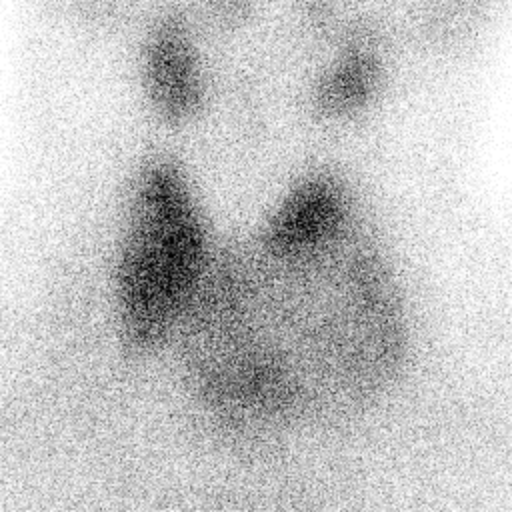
Anterior.
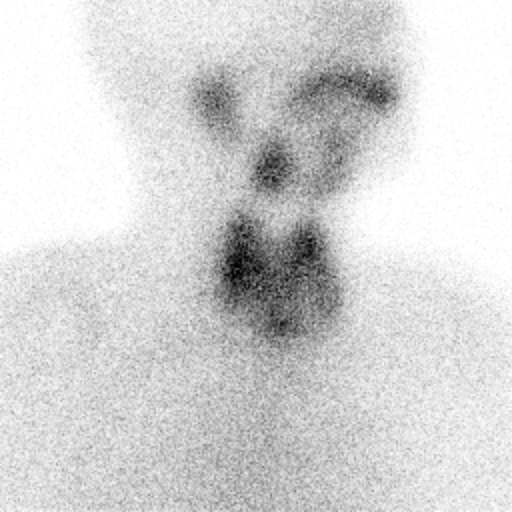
RAO.
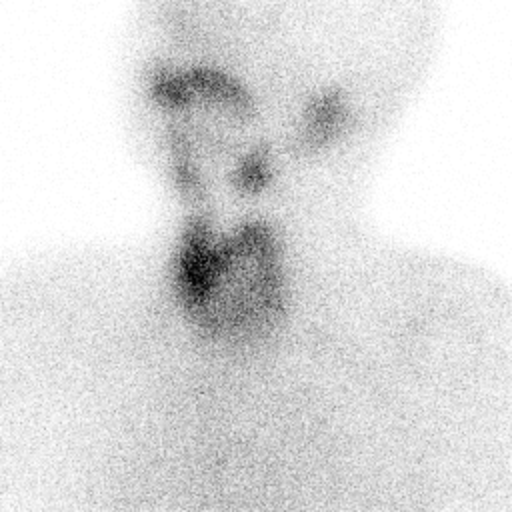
LAO.
Thyroid scintigraphy with Tc-99m pertechnetate.
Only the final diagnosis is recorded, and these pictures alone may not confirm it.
{"views": ["anterior", "right anterior oblique", "left anterior oblique"], "diagnosis": "multinodular goiter"}